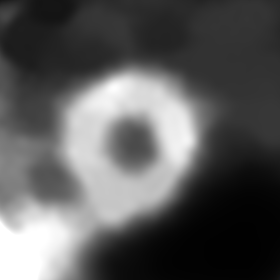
Cardiac SPECT, 99mTc-sestamibi at rest.
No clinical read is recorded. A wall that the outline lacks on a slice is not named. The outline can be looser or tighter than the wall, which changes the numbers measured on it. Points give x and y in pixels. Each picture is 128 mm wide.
Short axis, apical third.
Anterior wall at x=129, y=90, lateral wall at x=180, y=138, inferior wall at x=129, y=193 and septum at x=81, y=139.
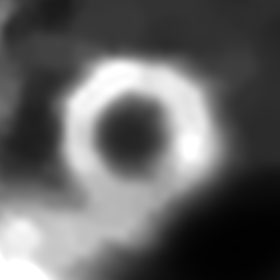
Short axis, mid-ventricle.
Anterior wall at x=140, y=76, lateral wall at x=196, y=140, inferior wall at x=140, y=205 and septum at x=77, y=140.
Mean counts as a share of the ventricle's peak: anterior wall 77%, lateral wall 77%, inferior wall 63% and septum 71%.
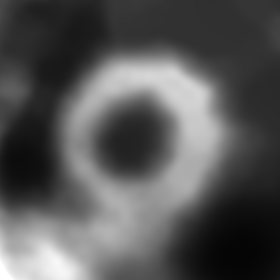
Basal short-axis slice.
Anterior wall at x=148, y=76, lateral wall at x=203, y=143, inferior wall at x=148, y=210 and septum at x=77, y=143.
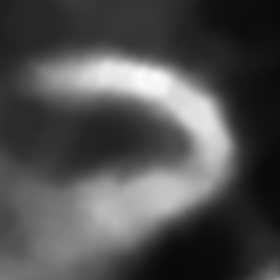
Vertical long axis.
Anterior wall at x=133, y=77, apex at x=213, y=146 and inferior wall at x=133, y=205.
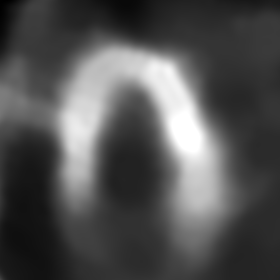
Horizontal long-axis slice.
Apex at x=131, y=65, lateral wall at x=195, y=144 and septum at x=77, y=144.